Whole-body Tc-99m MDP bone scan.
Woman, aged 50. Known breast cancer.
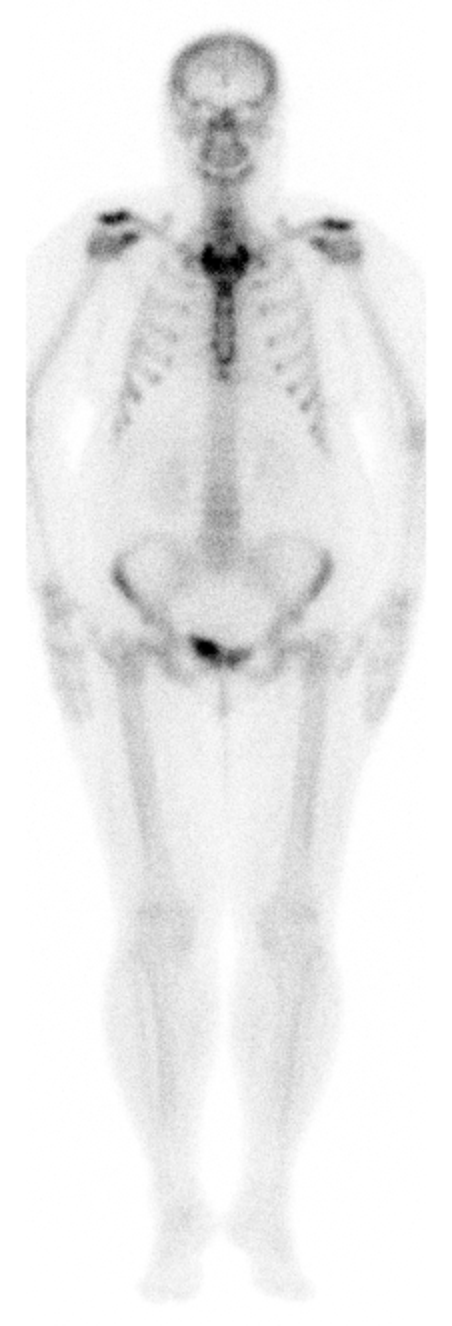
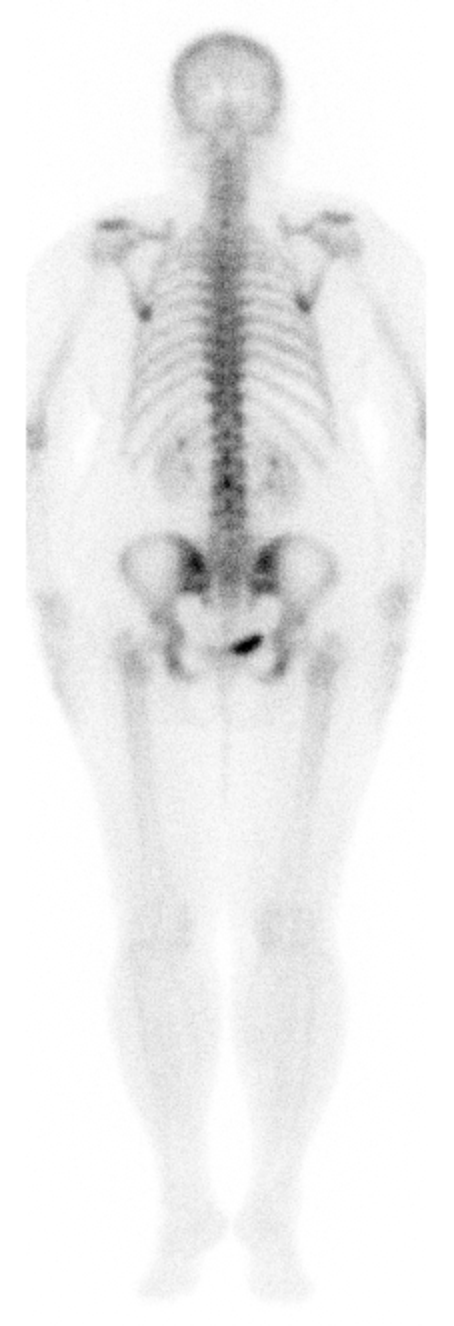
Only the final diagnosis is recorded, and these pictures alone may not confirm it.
Views: anterior and posterior
Diagnosis: no bone metastases